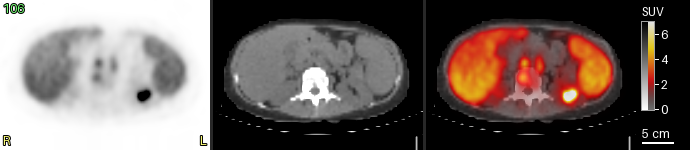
FDG PET/CT cross-sections from the top down: PET, CT and both together.
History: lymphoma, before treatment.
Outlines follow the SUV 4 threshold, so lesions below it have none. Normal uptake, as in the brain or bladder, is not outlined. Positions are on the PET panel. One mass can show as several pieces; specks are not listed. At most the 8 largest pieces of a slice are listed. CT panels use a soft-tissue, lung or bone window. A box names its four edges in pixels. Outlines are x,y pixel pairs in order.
Slice 106, abdomen:
- Near the midline, box left=97, top=60, right=100, bottom=65, SUVmax 4.6
- On the left, outline [163,60,155,74,160,82,160,90,167,88,171,83,174,83,176,88,177,89,183,77,183,66,183,65,178,73,169,75,163,72,164,68,170,70,168,61], SUVmax 4.6
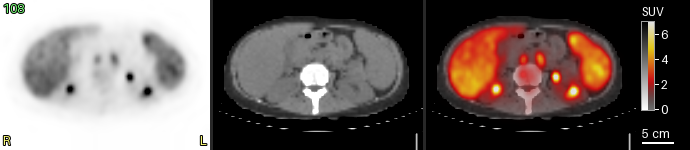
Slice 108, abdomen: tumour on the left, box left=160, top=60, right=180, bottom=82, SUVmax 5.3.
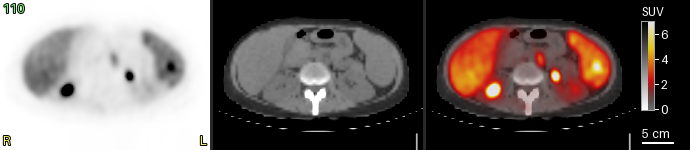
Slice 110, abdomen: tumour on the left, outline [169,56,160,71,161,79,167,75,177,75,180,72], SUVmax 7.9.
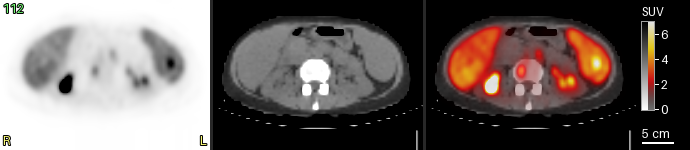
Slice 112, abdomen:
- On the left, box left=158, top=65, right=163, bottom=72, SUVmax 4.1
- On the left, box left=165, top=55, right=180, bottom=72, SUVmax 7.6
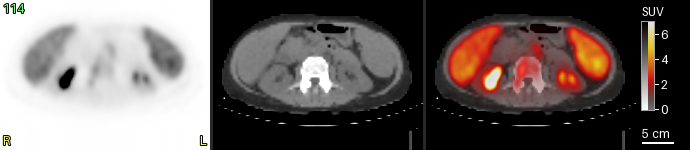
Slice 114, abdomen: tumour on the left, outline [153,44,152,59,158,65,163,63,168,70,174,70,178,66,178,61,174,57,162,60,154,44], SUVmax 5.0.
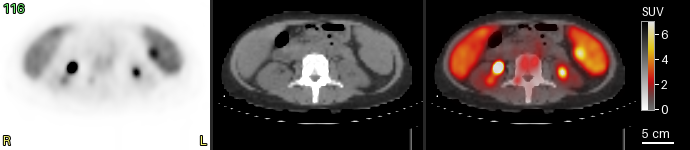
Slice 116, abdomen: tumour on the left, outline [153,45,150,48,150,57,164,68,174,70,178,65,164,60,160,56,160,48], SUVmax 6.7.
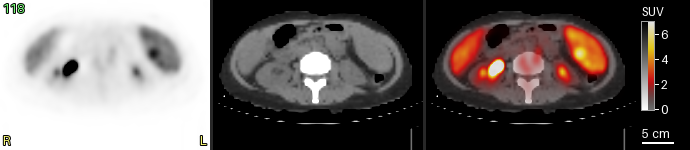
Slice 118, abdomen:
- On the left, box left=142, top=32, right=155, bottom=40, SUVmax 4.5
- On the left, outline [157,45,147,51,150,59,161,68,171,68,172,65,165,63,163,54], SUVmax 6.6
These slices show tumour at the level of the abdomen; the highest SUV on them is 7.9.
Tissue diagnosis: DLBCL (diffuse large B-cell lymphoma).